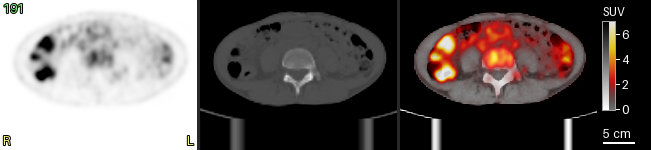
Axial 18F-FDG PET/CT slices; each shows PET in inverted grey, CT and fused PET/CT.
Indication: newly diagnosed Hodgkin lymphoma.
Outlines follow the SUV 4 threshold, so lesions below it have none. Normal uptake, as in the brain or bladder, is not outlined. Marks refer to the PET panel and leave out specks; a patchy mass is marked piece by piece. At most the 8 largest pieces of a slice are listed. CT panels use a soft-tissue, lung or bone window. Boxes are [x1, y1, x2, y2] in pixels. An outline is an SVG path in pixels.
Slice 191, abdomen: tumour in bone, near the midline, box [91, 51, 98, 63], SUVmax 5.7.
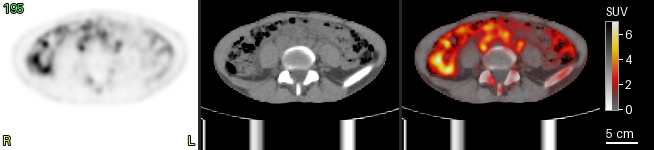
Slice 195, pelvis:
- On the right, box [79, 45, 84, 51], SUVmax 5.2
- On the right, box [82, 26, 90, 30], SUVmax 4.6
- On the right, box [84, 36, 89, 41], SUVmax 4.5
- Near the midline, box [101, 32, 106, 37], SUVmax 4.7
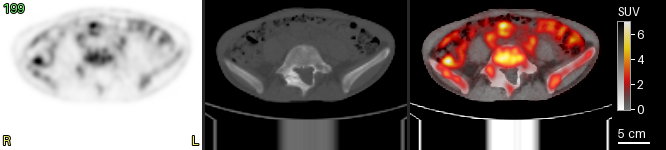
Slice 199, pelvis:
- In bone, near the midline, outline M96 51L94 53H87L86 61L89 63H100L101 65L113 59V56L110 55H101Z, SUVmax 6.3
- On the right, box [89, 22, 98, 36], SUVmax 6.9
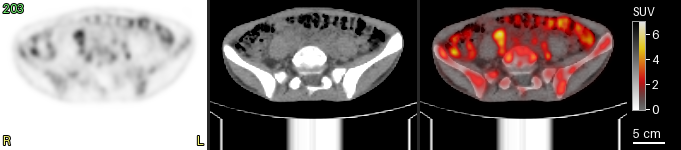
Slice 203, pelvis: tumour on the right, box [75, 31, 84, 44], SUVmax 5.8.
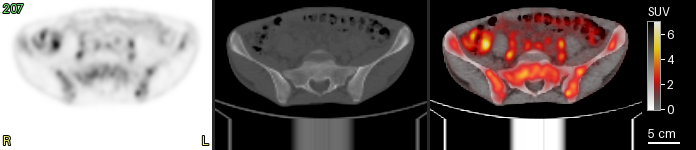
Slice 207, pelvis: tumour in bone, on the right, box [91, 72, 97, 77], SUVmax 4.3.
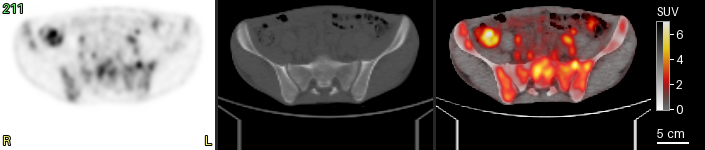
Slice 211, pelvis:
- In bone, near the midline, box [97, 63, 109, 77], SUVmax 5.8
- In bone, near the midline, box [108, 70, 116, 77], SUVmax 4.8
- On the left, box [130, 37, 135, 43], SUVmax 4.7
- In bone, on the left, box [135, 61, 143, 70], SUVmax 6.4
- In bone, on the left, box [148, 65, 154, 70], SUVmax 4.9
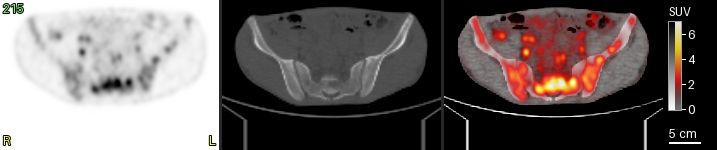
Slice 215, pelvis:
- On the right, box [80, 49, 84, 55], SUVmax 5.4
- In bone, on both sides of the midline, box [92, 78, 132, 92], SUVmax 7.8
On these slices: tumour from the abdomen to the pelvis, mostly in bone, on both sides, SUVmax 7.8.